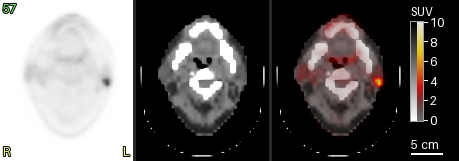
PET/CT with FDG, axial slices, top to bottom.
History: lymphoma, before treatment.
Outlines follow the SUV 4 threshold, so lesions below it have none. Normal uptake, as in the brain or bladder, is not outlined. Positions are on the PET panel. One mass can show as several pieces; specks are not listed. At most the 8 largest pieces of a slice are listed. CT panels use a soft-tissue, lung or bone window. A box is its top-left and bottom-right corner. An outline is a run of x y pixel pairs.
Slice 57, neck: tumour on the left, box (102, 79), (109, 86), SUVmax 7.5.
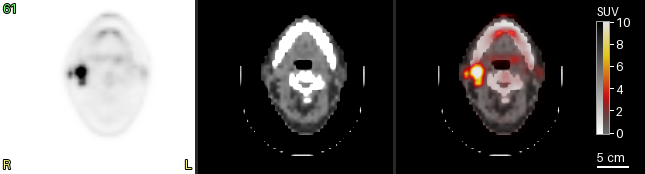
Slice 61, neck: tumour on the right, outline 79 65 67 77 67 78 73 75 79 85 85 85 89 69, SUVmax 16.9.
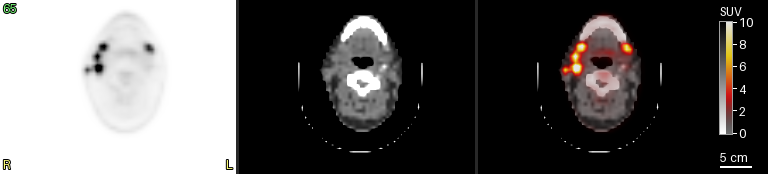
Slice 65, neck: tumour on the right, outline 103 40 92 56 96 63 86 72 103 74 103 63 99 59 109 46, SUVmax 13.8; on the left, box (144, 44), (154, 54), SUVmax 9.0.
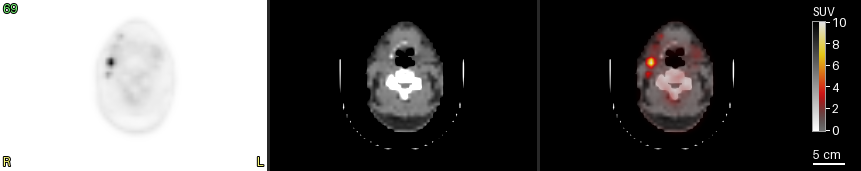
Slice 69, neck: tumour on the right, box (106, 58), (113, 68), SUVmax 10.1.
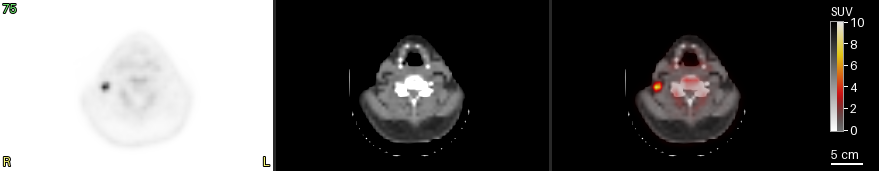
Slice 75, neck: tumour on the right, box (102, 82), (109, 89), SUVmax 8.8.
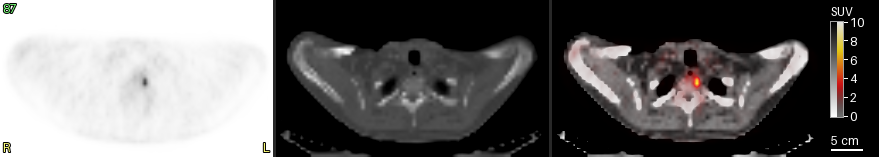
Slice 87, lower neck and thoracic inlet: tumour in bone, on the left, box (143, 79), (147, 85), SUVmax 7.8.
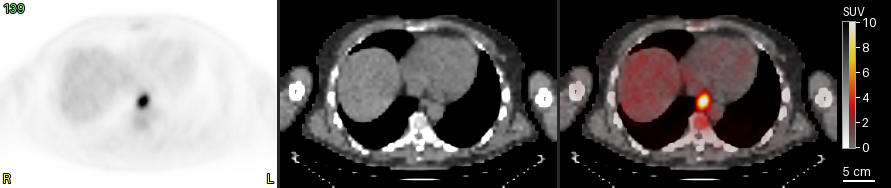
Slice 139, diaphragm: tumour near the midline, box (137, 92), (150, 109), SUVmax 13.6.
These slices show tumour from the neck to the diaphragm, on both sides; the highest SUV on them is 16.9.
Histology: diffuse large B-cell lymphoma.